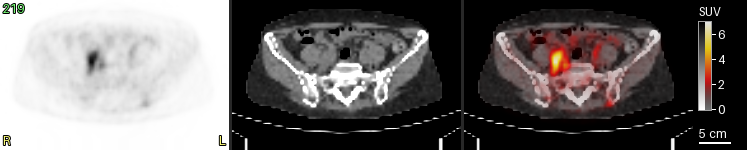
PET/CT with FDG, axial slices, top to bottom.
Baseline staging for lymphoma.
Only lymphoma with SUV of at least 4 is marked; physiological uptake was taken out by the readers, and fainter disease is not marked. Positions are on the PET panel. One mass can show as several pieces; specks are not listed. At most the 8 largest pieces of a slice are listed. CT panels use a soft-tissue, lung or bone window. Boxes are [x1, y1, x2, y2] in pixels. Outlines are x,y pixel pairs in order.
Slice 219, pelvis: tumour on the right, box [89, 51, 97, 71], SUVmax 6.6.
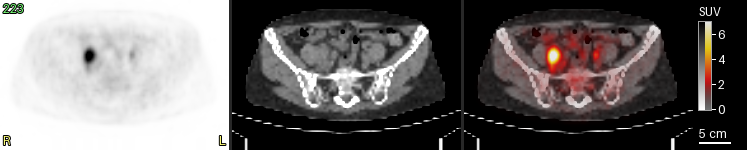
Slice 223, pelvis: tumour on the right, box [84, 48, 97, 64], SUVmax 8.9.
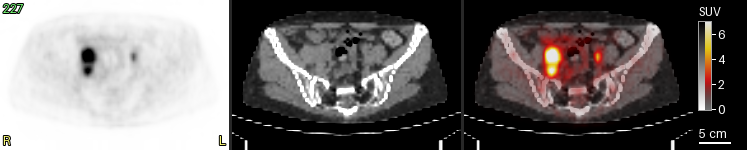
Slice 227, pelvis: tumour on the right, box [81, 48, 97, 76], SUVmax 9.9.
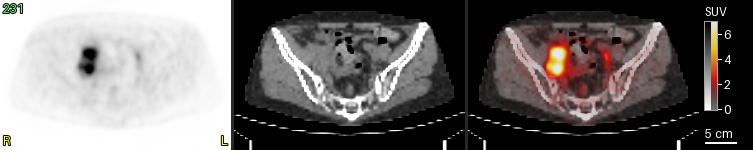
Slice 231, pelvis: tumour on the right, outline [85,48,81,52,79,68,91,76,96,71,96,58,99,51,96,48], SUVmax 9.0.
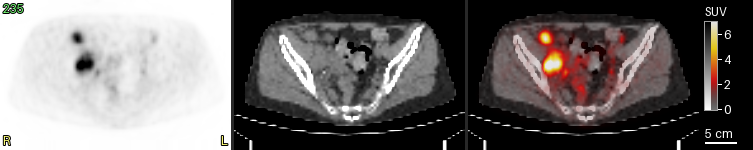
Slice 235, pelvis:
- On the right, box [74, 33, 81, 43], SUVmax 7.4
- On the right, box [76, 53, 94, 73], SUVmax 8.3
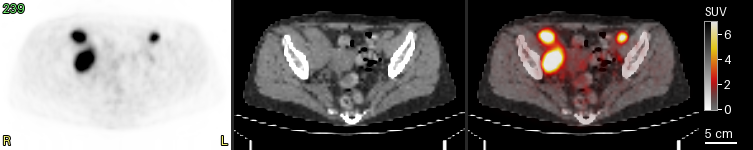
Slice 239, pelvis:
- On the right, box [71, 30, 86, 43], SUVmax 9.7
- On the right, outline [87,48,74,61,76,70,80,74,94,65,96,58,94,49], SUVmax 10.2
- On the left, box [150, 33, 160, 43], SUVmax 8.2
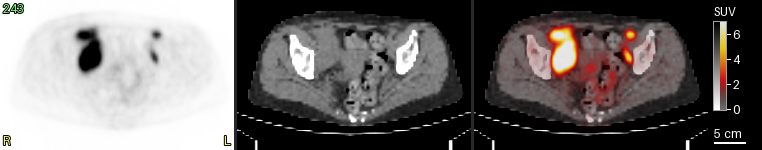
Slice 243, pelvis:
- On the right, outline [90,28,80,30,76,34,80,41,86,42,79,54,79,68,85,74,94,71,102,63,102,44,97,37,97,31], SUVmax 10.4
- On the left, box [153, 33, 160, 38], SUVmax 6.2
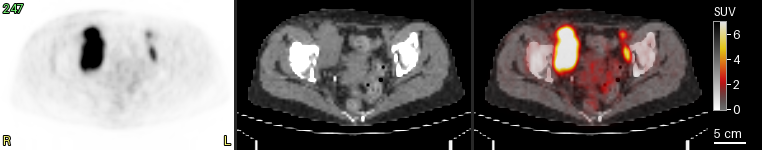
Slice 247, pelvis: tumour in the groin or lower iliac region, on the right, outline [92,26,84,31,84,44,81,47,82,71,94,71,104,61,102,34,99,28], SUVmax 10.4.
On these slices: tumour at the level of the pelvis, partly in the groin or lower iliac region, on both sides, SUVmax 10.4.
Tissue diagnosis: follicular lymphoma.